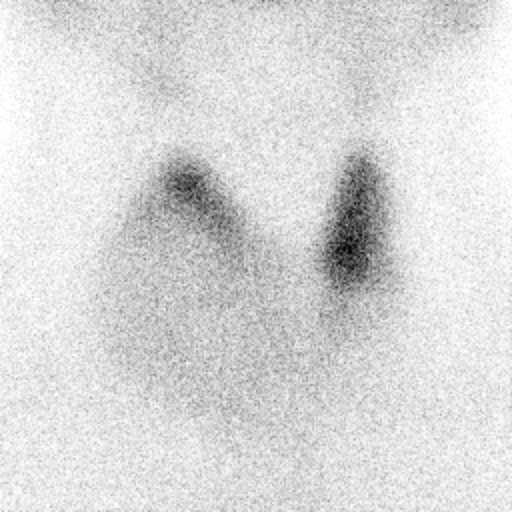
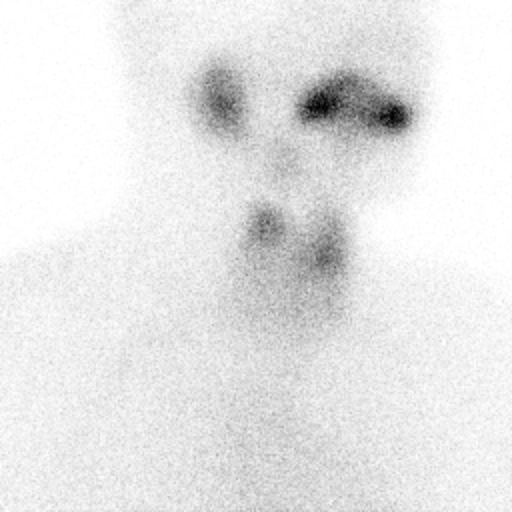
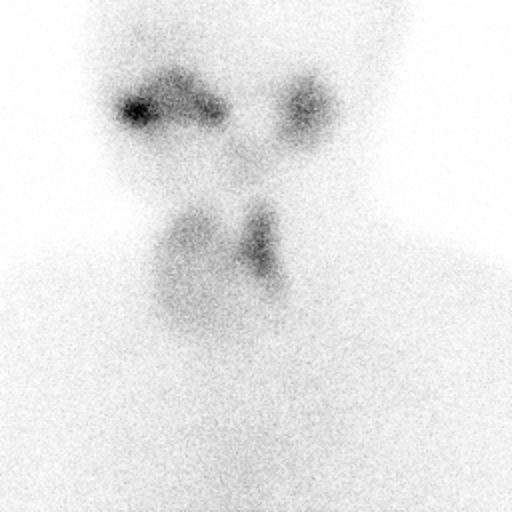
Planar thyroid scintigraphy, 99mTc-pertechnetate.
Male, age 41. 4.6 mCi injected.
Anterior, right anterior oblique and left anterior oblique views.
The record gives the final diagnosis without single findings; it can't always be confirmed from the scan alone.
The study was read as follows: multinodular goiter.